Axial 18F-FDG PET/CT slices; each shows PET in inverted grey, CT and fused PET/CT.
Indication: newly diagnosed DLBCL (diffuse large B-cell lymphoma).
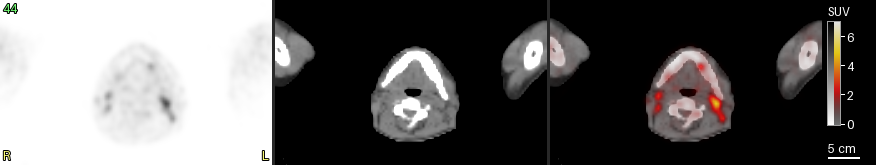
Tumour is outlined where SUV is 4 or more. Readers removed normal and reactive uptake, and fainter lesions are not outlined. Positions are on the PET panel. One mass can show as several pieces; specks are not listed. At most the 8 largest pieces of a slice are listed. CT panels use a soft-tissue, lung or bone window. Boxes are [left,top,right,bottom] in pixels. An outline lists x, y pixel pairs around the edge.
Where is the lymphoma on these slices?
Slice 44, neck: tumour on the left, box [162,100,170,107], SUVmax 5.1.
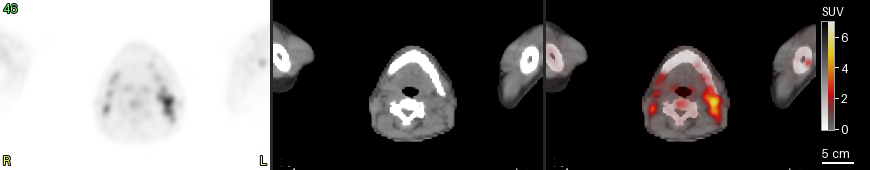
Slice 46, neck: tumour on the left, outline [164, 97, 162, 100, 170, 113, 173, 99], SUVmax 5.5.
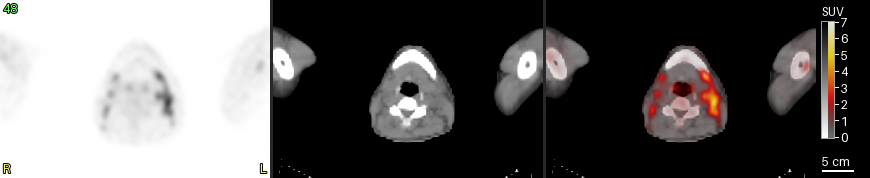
Slice 48, neck: tumour on the left, box [165,95,170,113], SUVmax 5.3.
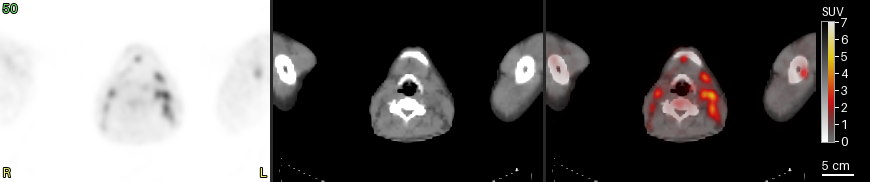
Slice 50, neck: tumour on the left, box [162,92,168,97], SUVmax 4.9.
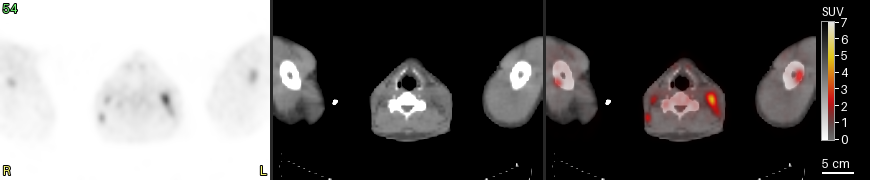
Slice 54, neck: tumour on the left, box [163,97,168,102], SUVmax 4.9.
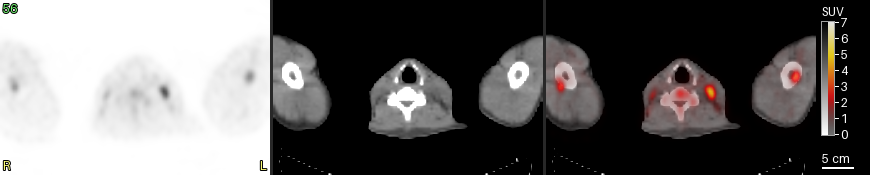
Slice 56, neck: tumour on the left, box [162,88,168,95], SUVmax 4.8.
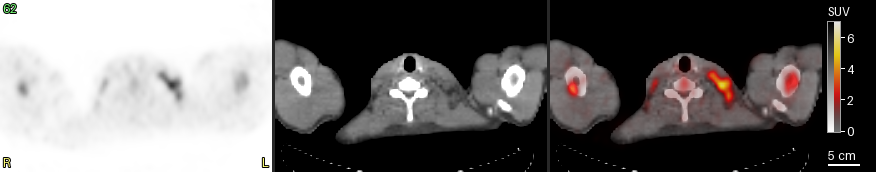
Slice 62, neck: tumour on the left, box [167,80,177,90], SUVmax 5.5.
These slices show tumour at the level of the neck, on the left; the highest SUV on them is 5.5.